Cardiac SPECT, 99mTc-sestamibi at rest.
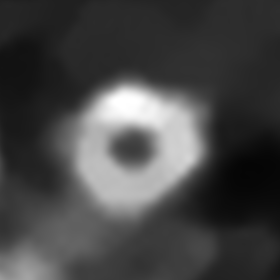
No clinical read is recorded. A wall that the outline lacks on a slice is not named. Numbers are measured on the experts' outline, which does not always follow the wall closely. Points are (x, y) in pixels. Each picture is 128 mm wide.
Short axis, apical third.
Anterior wall at (136, 103), lateral wall at (182, 147), inferior wall at (136, 194) and septum at (88, 147).
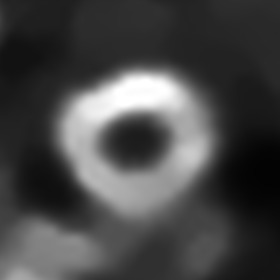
Mid-ventricular short-axis slice.
Anterior wall at (135, 89), lateral wall at (194, 142), inferior wall at (135, 196) and septum at (77, 141).
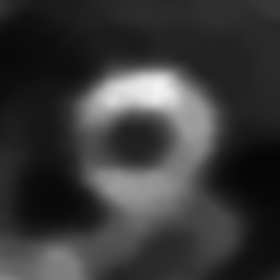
Short axis, basal third.
Anterior wall at (146, 87), lateral wall at (195, 141) and inferior wall at (146, 194).
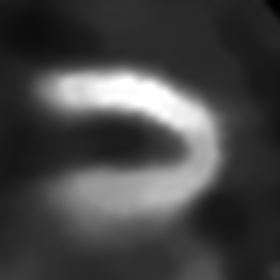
Vertical long-axis slice.
Anterior wall at (132, 89), apex at (202, 136) and inferior wall at (132, 197).
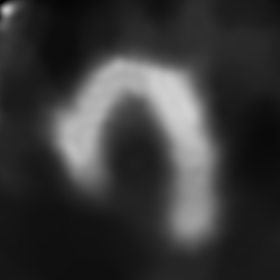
Horizontal long axis.
Apex at (126, 75), lateral wall at (194, 147) and septum at (76, 147).